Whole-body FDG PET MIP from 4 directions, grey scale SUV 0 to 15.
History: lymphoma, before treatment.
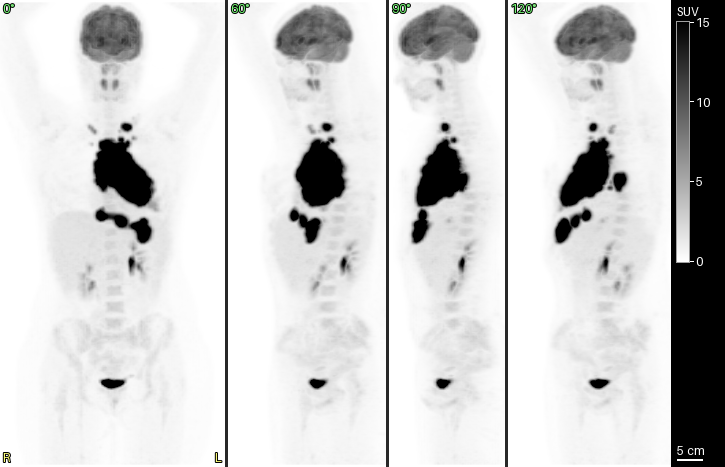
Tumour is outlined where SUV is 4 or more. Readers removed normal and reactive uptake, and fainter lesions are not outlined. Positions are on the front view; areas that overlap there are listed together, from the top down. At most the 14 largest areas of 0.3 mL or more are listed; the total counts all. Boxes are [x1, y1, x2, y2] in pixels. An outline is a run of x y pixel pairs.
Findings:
At the level of the lower neck and thoracic inlet, on the left: 6.8 mL, SUVmax 23.1, box [118, 122, 132, 133].
At the level of the lower neck and thoracic inlet, on the right: 1.5 mL, SUVmax 7.9, box [88, 125, 96, 134].
At the level of the chest, mainly on the left, crossing the midline: 593 mL, SUVmax 31.9, outline 119 135 117 140 115 138 99 140 99 150 94 159 94 184 102 193 111 189 114 190 130 205 160 210 154 200 154 193 158 189 154 187 154 179 129 151 132 142.
From the chest to the abdomen, mainly on the left, crossing the midline: 66 mL, SUVmax 29.4, outline 99 207 94 213 96 221 103 223 111 221 118 229 130 229 135 233 135 239 140 244 151 241 154 228 145 216 136 221 130 221 123 213.
Impression: Total metabolic tumour volume: 667 mL. SUVmax 31.9. Disease on both sides of the diaphragm. Greatest distance between two areas: 21 cm.
Histology: diffuse large B-cell lymphoma.